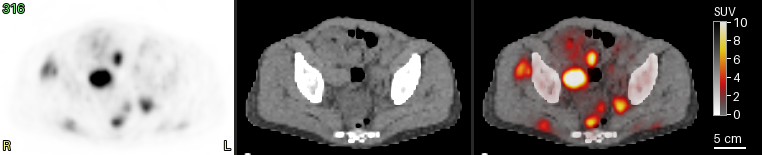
Axial 18F-FDG PET/CT slices; each shows PET in inverted grey, CT and fused PET/CT.
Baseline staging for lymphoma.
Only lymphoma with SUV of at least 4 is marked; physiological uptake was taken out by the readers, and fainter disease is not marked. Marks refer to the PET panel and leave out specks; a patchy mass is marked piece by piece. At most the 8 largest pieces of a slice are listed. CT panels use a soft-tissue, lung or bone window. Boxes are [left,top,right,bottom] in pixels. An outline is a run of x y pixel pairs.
Slice 316, pelvis: tumour on the right, box [43,64,56,76], SUVmax 6.2; on the right, outline 94 69 89 74 89 83 95 89 112 86 112 74 109 69, SUVmax 14.1; near the midline, box [112,51,122,66], SUVmax 10.4; near the midline, box [112,117,122,127], SUVmax 8.0; on the left, box [140,99,153,112], SUVmax 8.4.
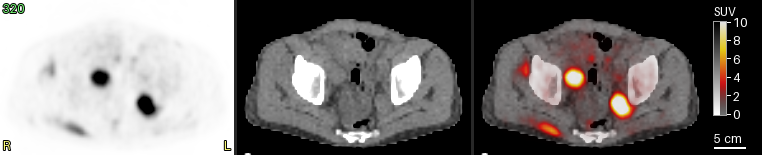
Slice 320, pelvis: tumour on the right, box [51,66,53,73], SUVmax 4.6; on the right, box [69,125,84,135], SUVmax 6.2; on the right, box [89,69,109,89], SUVmax 12.4; on the left, outline 140 94 137 98 137 108 140 114 143 117 154 117 158 113 158 108 153 98 149 94, SUVmax 15.8.
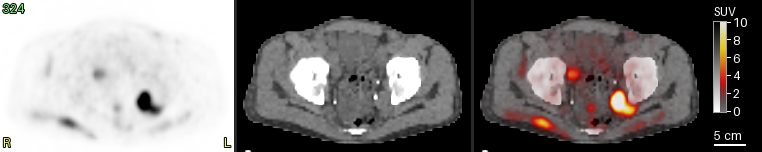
Slice 324, pelvis: tumour on the right, box [61,119,76,129], SUVmax 7.4; on the right, box [94,71,104,79], SUVmax 5.3; on the left, outline 141 91 135 102 137 108 143 114 155 116 160 114 163 107 153 103 153 97 149 91, SUVmax 15.2.
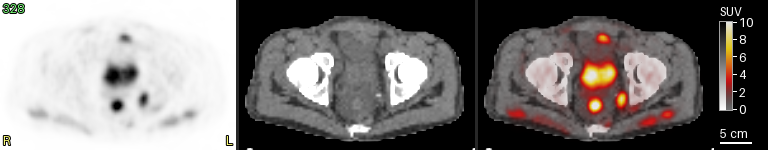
Slice 328, pelvis: tumour on the left, box [140,94,147,107], SUVmax 9.3.
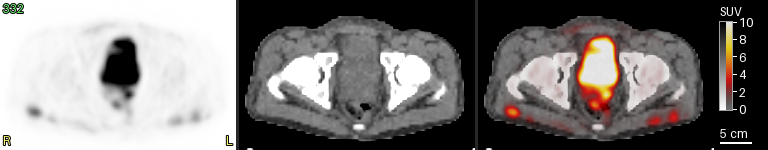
Slice 332, pelvis: tumour on the right, box [30,109,40,117], SUVmax 5.9.
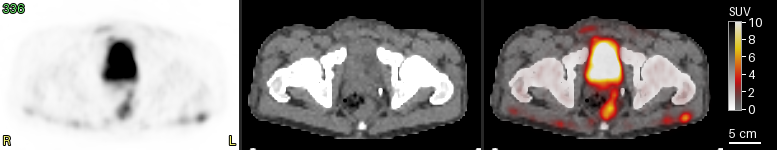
Slice 336, pelvis: tumour on the left, box [198,114,206,122], SUVmax 6.1.
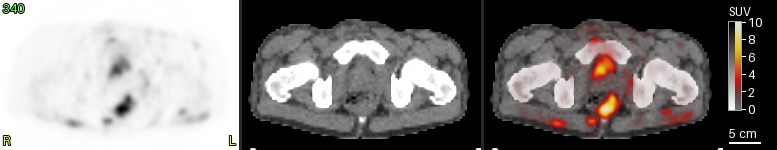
Slice 340, pelvis: tumour on the right, box [69,122,76,125], SUVmax 5.0.
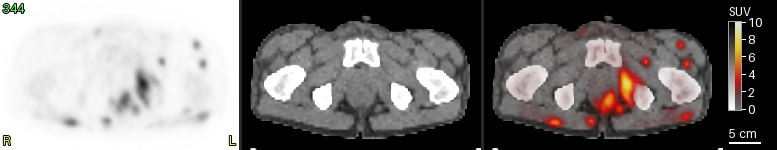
Slice 344, pelvis: tumour on the right, box [66,119,76,125], SUVmax 5.5; on the left, box [137,71,150,104], SUVmax 8.6; on the left, box [201,61,206,66], SUVmax 4.6.
On these slices: tumour at the level of the pelvis, on both sides, SUVmax 15.8.
Tissue diagnosis: DLBCL (diffuse large B-cell lymphoma).